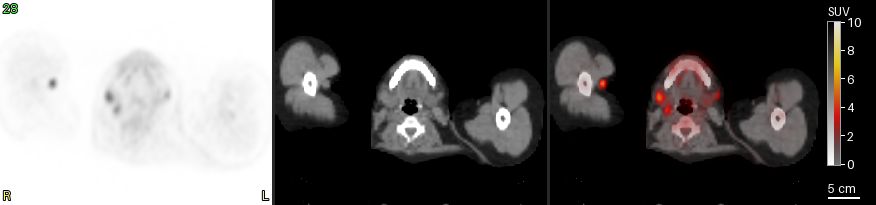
Axial 18F-FDG PET/CT slices; each shows PET in inverted grey, CT and fused PET/CT.
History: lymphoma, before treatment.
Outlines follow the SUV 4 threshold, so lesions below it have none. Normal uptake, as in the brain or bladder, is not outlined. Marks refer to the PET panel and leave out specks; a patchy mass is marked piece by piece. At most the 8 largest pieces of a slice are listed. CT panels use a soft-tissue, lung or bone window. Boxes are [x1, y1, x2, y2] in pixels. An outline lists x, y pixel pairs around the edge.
{"slice": 28, "level": "neck", "tumour": [{"place": "on the right", "box": [107, 93, 112, 100], "suv_max": 5.1}]}
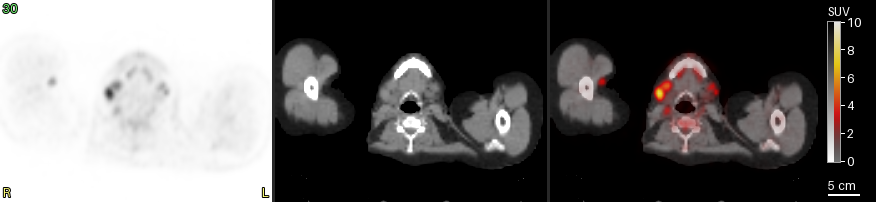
{"slice": 30, "level": "neck", "tumour": [{"place": "on the right", "outline": [117, 82, 105, 90, 108, 101, 115, 96, 113, 91, 121, 86], "suv_max": 8.0}]}
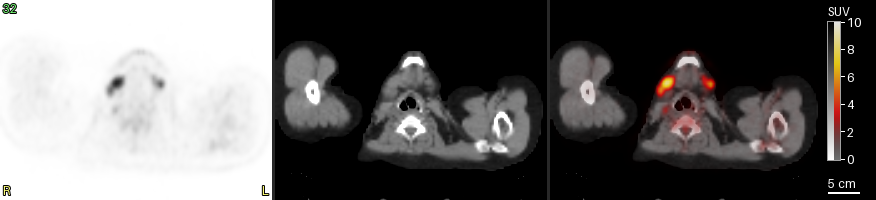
{"slice": 32, "level": "neck", "tumour": [{"place": "on the right", "outline": [116, 77, 107, 88, 110, 96, 114, 90, 119, 90, 125, 82, 124, 77], "suv_max": 8.7}]}
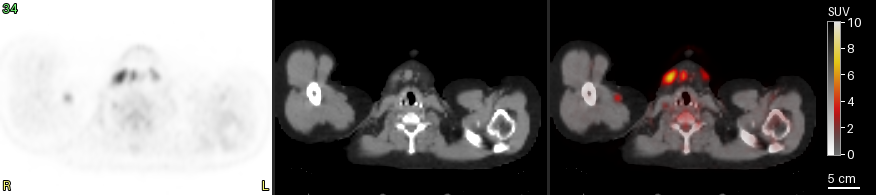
{"slice": 34, "level": "neck", "tumour": [{"place": "on the right", "box": [115, 70, 127, 83], "suv_max": 7.5}]}
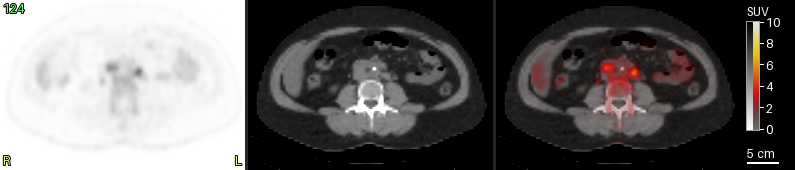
{"slice": 124, "level": "abdomen", "tumour": [{"place": "on the right", "box": [108, 65, 113, 70], "suv_max": 4.3}, {"place": "on the left", "box": [135, 70, 140, 75], "suv_max": 5.6}]}
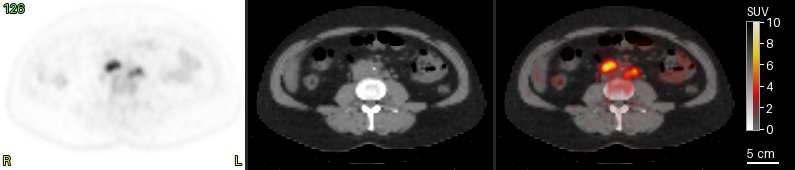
{"slice": 126, "level": "abdomen", "tumour": [{"place": "on the right", "box": [105, 60, 120, 73], "suv_max": 8.5}, {"place": "on the left", "box": [130, 68, 143, 77], "suv_max": 6.7}]}
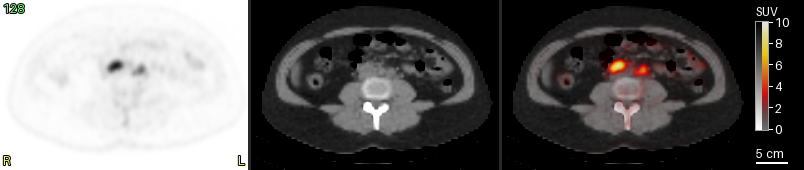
{"slice": 128, "level": "abdomen", "tumour": [{"place": "on the right", "box": [108, 60, 123, 73], "suv_max": 9.4}, {"place": "on the left", "box": [138, 65, 145, 75], "suv_max": 5.7}]}
On these slices: tumour from the neck to the abdomen, on both sides, SUVmax 9.4.
Histology: follicular lymphoma.